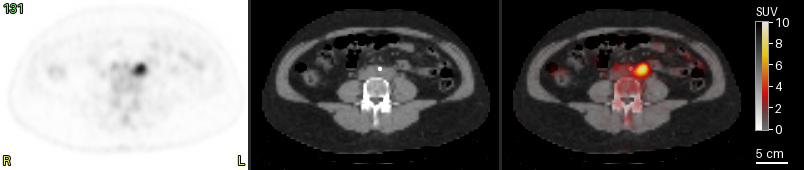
Axial 18F-FDG PET/CT slices; each shows PET in inverted grey, CT and fused PET/CT.
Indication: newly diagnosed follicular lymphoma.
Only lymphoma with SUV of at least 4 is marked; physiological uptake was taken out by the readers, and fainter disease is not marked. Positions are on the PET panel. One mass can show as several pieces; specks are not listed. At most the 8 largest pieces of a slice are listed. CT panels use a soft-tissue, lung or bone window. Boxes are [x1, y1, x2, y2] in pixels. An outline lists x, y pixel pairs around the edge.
{"slice": 131, "level": "abdomen", "tumour": [{"place": "on the left", "outline": [140, 63, 129, 72, 138, 77, 148, 72, 148, 68], "suv_max": 9.1}]}
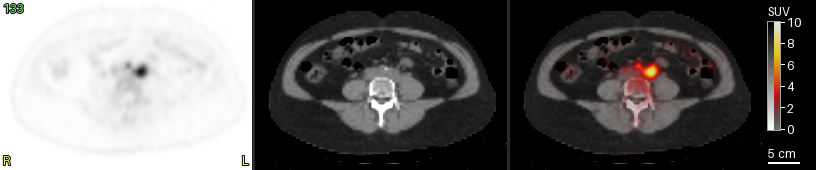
{"slice": 133, "level": "abdomen", "tumour": [{"place": "on the left", "box": [132, 65, 147, 78], "suv_max": 9.3}]}
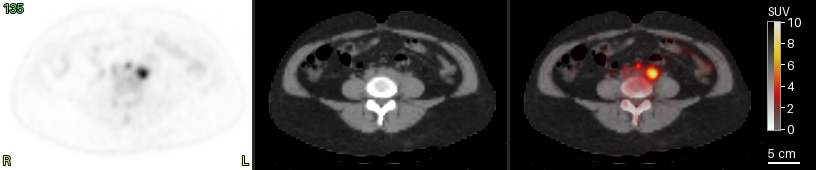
{"slice": 135, "level": "abdomen", "tumour": [{"place": "on the left", "box": [135, 67, 150, 80], "suv_max": 9.7}]}
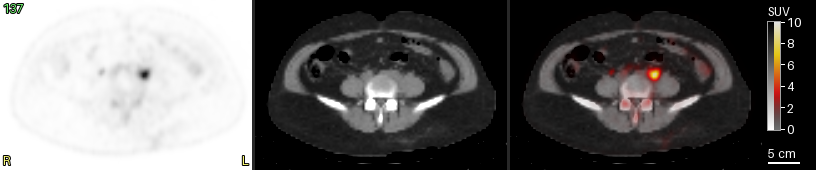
{"slice": 137, "level": "pelvis", "tumour": [{"place": "on the left", "box": [140, 70, 150, 80], "suv_max": 9.3}]}
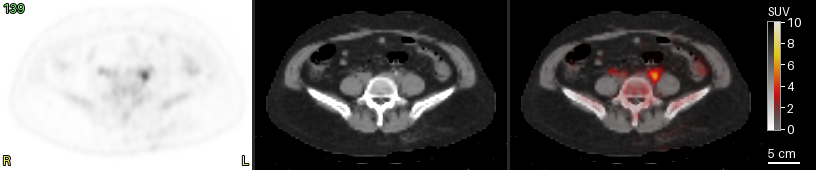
{"slice": 139, "level": "pelvis", "tumour": [{"place": "on the left", "box": [140, 72, 147, 80], "suv_max": 6.3}]}
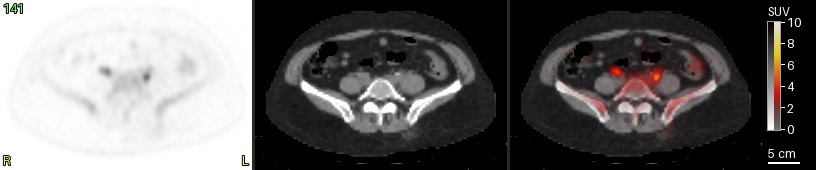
{"slice": 141, "level": "pelvis", "tumour": [{"place": "on the left", "box": [145, 73, 150, 80], "suv_max": 5.8}]}
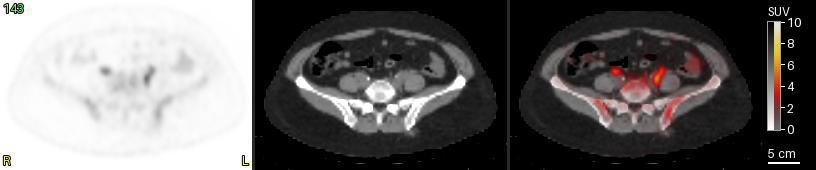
{"slice": 143, "level": "pelvis", "tumour": [{"place": "on the left", "box": [145, 70, 152, 83], "suv_max": 5.9}]}
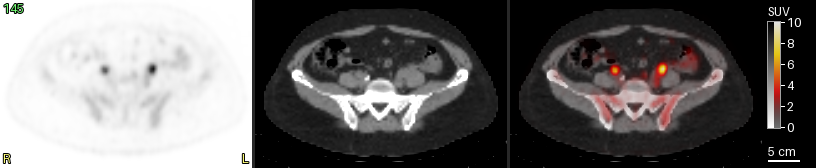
{"slice": 145, "level": "pelvis", "tumour": [{"place": "on the left", "box": [147, 65, 157, 75], "suv_max": 9.6}]}
These slices show tumour from the abdomen to the pelvis, on the left; the highest SUV on them is 9.7.